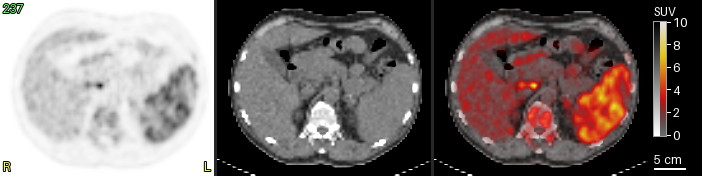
FDG PET/CT cross-sections from the top down: PET, CT and both together.
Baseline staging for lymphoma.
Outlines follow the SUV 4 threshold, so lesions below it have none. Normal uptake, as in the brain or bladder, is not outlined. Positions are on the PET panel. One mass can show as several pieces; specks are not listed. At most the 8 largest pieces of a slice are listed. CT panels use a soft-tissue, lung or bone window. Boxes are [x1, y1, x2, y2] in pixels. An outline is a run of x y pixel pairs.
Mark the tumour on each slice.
Slice 237, abdomen: tumour on the right, box [84, 82, 92, 87], SUVmax 5.5; on the right, box [94, 82, 104, 89], SUVmax 9.4; on the left, box [140, 117, 148, 122], SUVmax 4.7; in the spleen, outline 184 66 190 66 194 72 192 82 190 70 188 70 180 80 180 90 186 96 186 104 190 114 186 122 170 134 164 130 162 134 166 138 154 142 146 136 146 132 148 126 152 126 156 134 164 130 164 120 158 114 166 106 160 100 154 106 146 104 146 100 150 94 158 94 160 88 168 84 172 74 178 74 178 70, SUVmax 7.9.
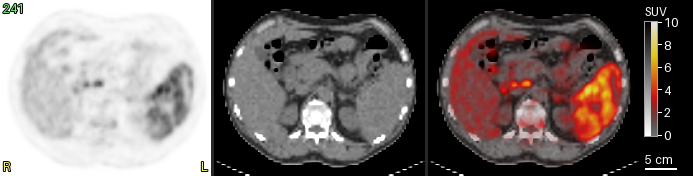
Slice 241, abdomen: tumour on the right, box [84, 82, 89, 87], SUVmax 5.4; near the midline, box [94, 82, 102, 87], SUVmax 6.8; in the spleen, outline 184 64 173 69 148 98 155 104 154 107 147 111 150 122 157 125 159 120 160 121 160 131 153 138 164 138 173 132 170 115 160 110 158 101 160 99 166 102 172 100 175 103 173 117 176 125 180 125 188 112 183 100 180 79 184 70 188 76 191 76 191 70, SUVmax 8.8; in the spleen, box [188, 82, 193, 86], SUVmax 4.4.
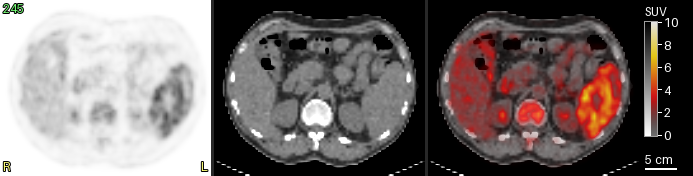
Slice 245, abdomen: tumour in the spleen, outline 174 78 178 78 182 82 182 96 188 104 182 106 186 114 176 124 172 126 170 134 164 136 160 128 164 116 162 114 154 122 150 116 150 108 154 106 156 90, SUVmax 7.4; on the left, box [173, 66, 183, 74], SUVmax 5.1.
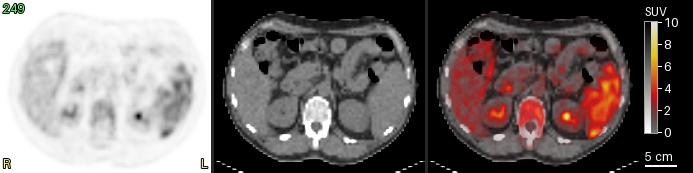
Slice 249, abdomen: tumour in the spleen, outline 183 79 173 82 175 98 163 112 166 120 178 122 183 103 191 103 188 95 183 93 183 86 184 84 190 93 190 92 191 80, SUVmax 6.4; in the spleen, box [163, 92, 170, 97], SUVmax 5.2; in the spleen, box [163, 127, 173, 137], SUVmax 7.0; on the left, box [178, 66, 185, 71], SUVmax 4.8.
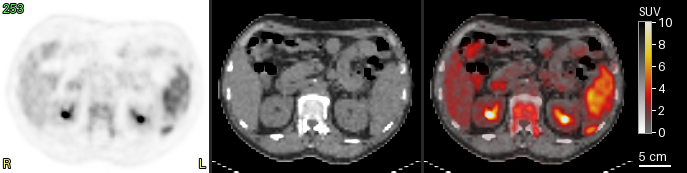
Slice 253, abdomen: tumour in the spleen, outline 179 69 178 78 171 82 169 89 166 87 163 90 163 106 168 114 176 114 178 106 181 104 181 98 189 91 189 77, SUVmax 7.0; in the spleen, box [163, 127, 171, 135], SUVmax 5.9.
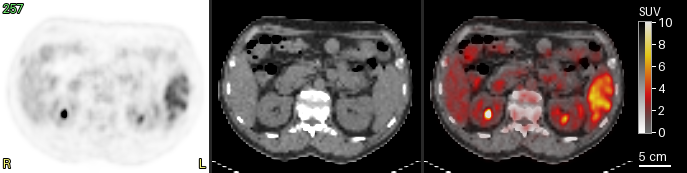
Slice 257, abdomen: tumour in the spleen, outline 179 76 166 87 166 95 162 97 166 101 166 109 170 113 168 115 169 120 177 119 173 111 177 107 186 109 186 102 181 98 181 95 188 94 189 88 186 85 186 77, SUVmax 7.6.
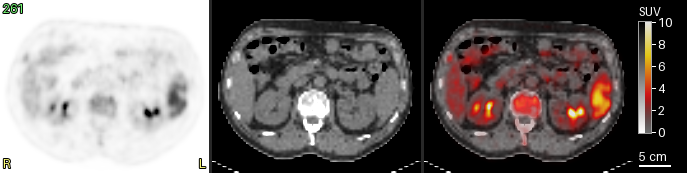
Slice 261, abdomen: tumour in the spleen, outline 174 84 168 92 168 106 173 111 171 117 181 114 186 106 186 100 182 99 178 94 186 91 186 84 181 86, SUVmax 7.5.
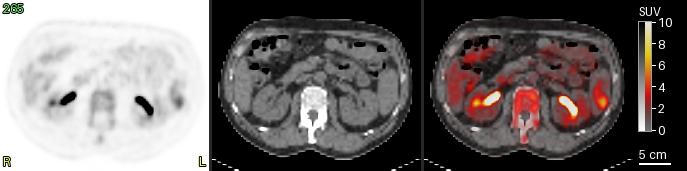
Slice 265, abdomen: tumour on the left, box [173, 97, 184, 107], SUVmax 6.5.
On these slices: tumour at the level of the abdomen, in the spleen, on both sides, SUVmax 9.4.
Tissue diagnosis: Hodgkin lymphoma.